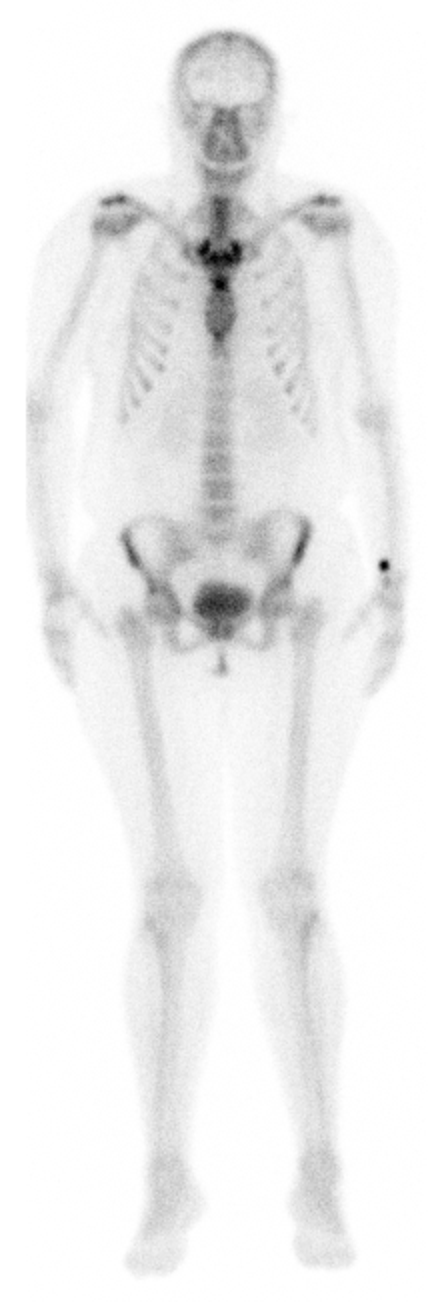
Anterior view.
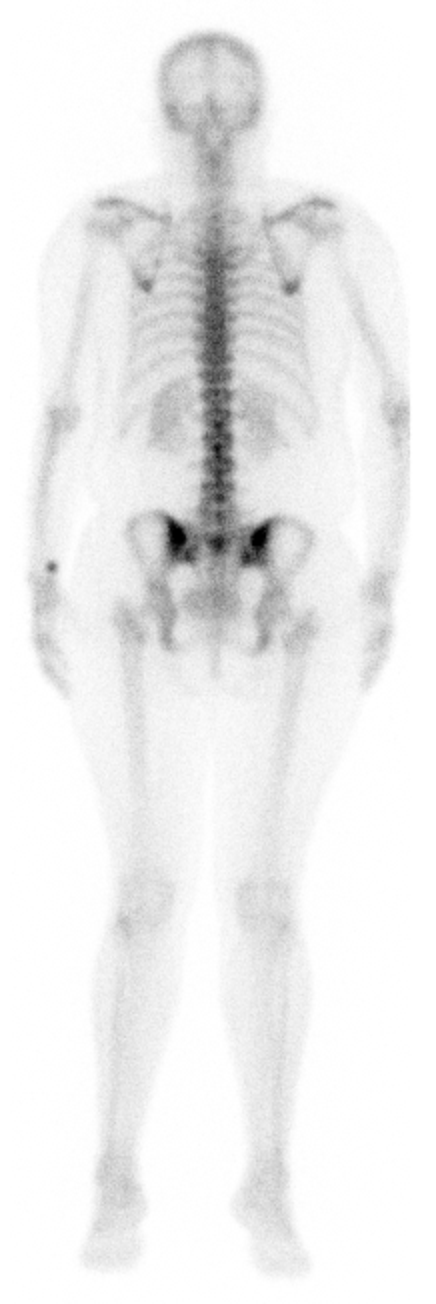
Posterior view.
Planar whole-body bone scan, 99mTc-MDP.
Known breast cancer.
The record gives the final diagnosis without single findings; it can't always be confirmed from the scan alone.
Impression: no bone metastases.